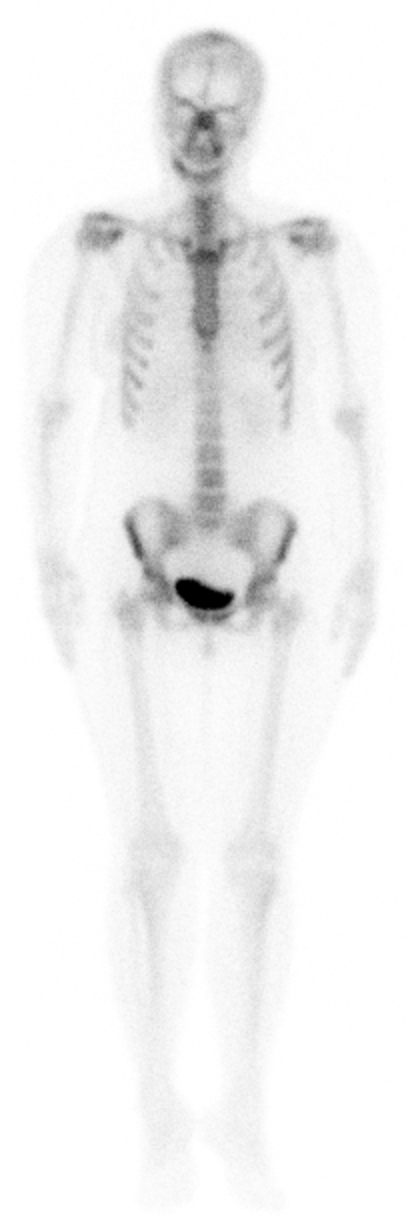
Anterior projection.
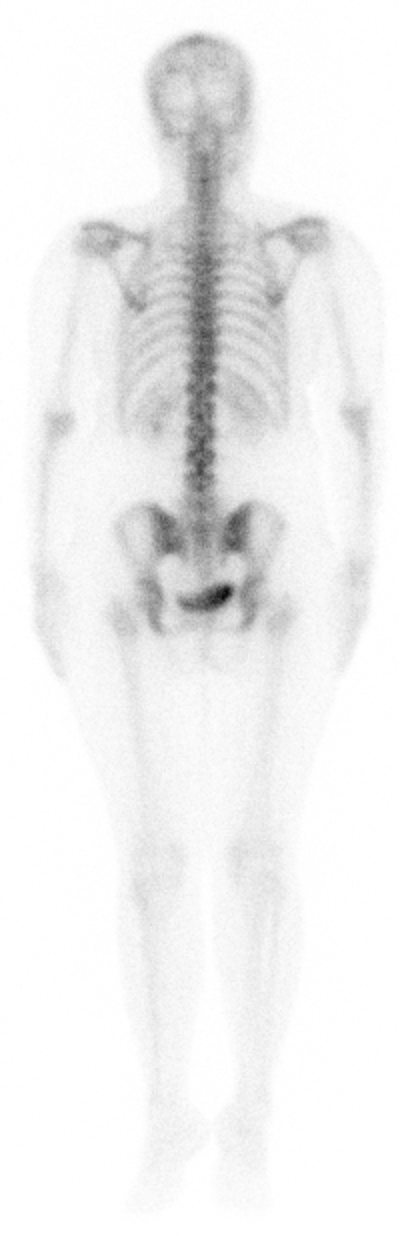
Posterior projection.
Planar whole-body bone scan, 99mTc-MDP.
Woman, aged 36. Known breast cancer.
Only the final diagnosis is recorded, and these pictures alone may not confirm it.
Conclusion: no bone metastases.